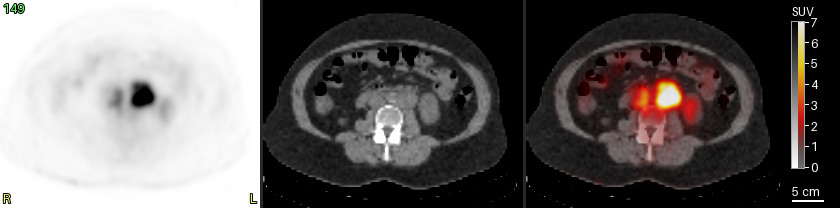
Axial 18F-FDG PET/CT slices; each shows PET in inverted grey, CT and fused PET/CT.
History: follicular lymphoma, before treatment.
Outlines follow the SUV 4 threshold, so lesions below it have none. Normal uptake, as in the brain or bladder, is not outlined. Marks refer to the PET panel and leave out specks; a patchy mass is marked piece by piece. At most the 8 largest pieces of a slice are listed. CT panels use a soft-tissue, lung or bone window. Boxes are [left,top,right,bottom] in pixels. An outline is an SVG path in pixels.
Slice 149, abdomen:
- Near the midline, box [115,95,120,103], SUVmax 4.2
- On the left, outline M135 83L132 86L130 105L133 108H144L147 105H152L155 102L153 89L147 83Z, SUVmax 11.1
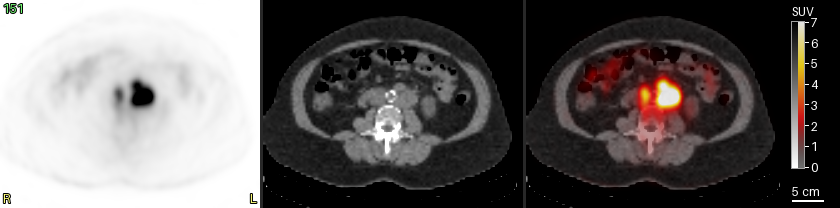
Slice 151, abdomen:
- Near the midline, box [115,90,123,103], SUVmax 5.3
- On the left, outline M133 80L130 105L133 108H147L152 105L155 100L153 89L139 80Z, SUVmax 10.8
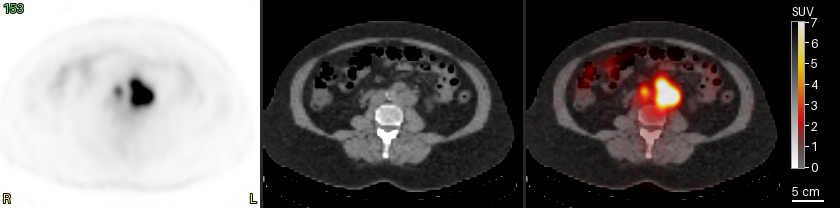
Slice 153, abdomen:
- Near the midline, box [115,88,120,95], SUVmax 4.9
- On the left, outline M133 78L130 81V105L133 108H142L144 105H150L155 100V93L142 80Z, SUVmax 10.7
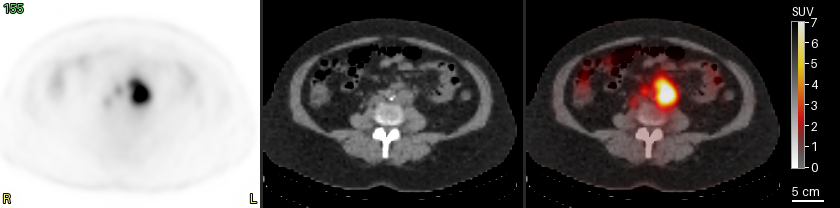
Slice 155, abdomen: tumour on the left, outline M131 80L132 94L130 96L133 103L145 105L150 100L148 86L139 80Z, SUVmax 11.0.
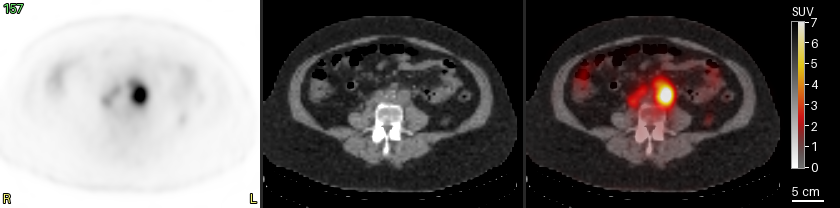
Slice 157, abdomen: tumour on the left, box [130,83,148,105], SUVmax 9.6.
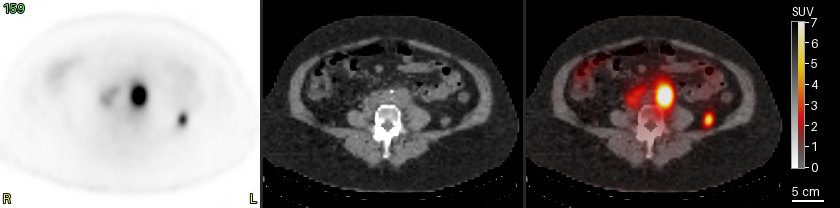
Slice 159, abdomen:
- On the left, box [130,85,148,108], SUVmax 11.6
- On the left, box [180,115,185,125], SUVmax 6.2
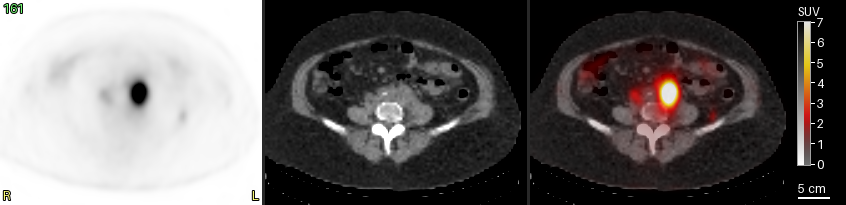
Slice 161, pelvis: tumour on the left, outline M138 80L130 85V100L133 105L141 108L147 100V85Z, SUVmax 12.8.
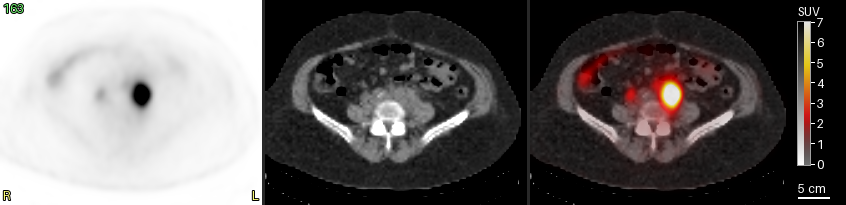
Slice 163, pelvis: tumour on the left, outline M136 82L132 88V102L138 108H143L150 102L152 93L145 83Z, SUVmax 13.0.
On these slices: tumour from the abdomen to the pelvis, SUVmax 13.0.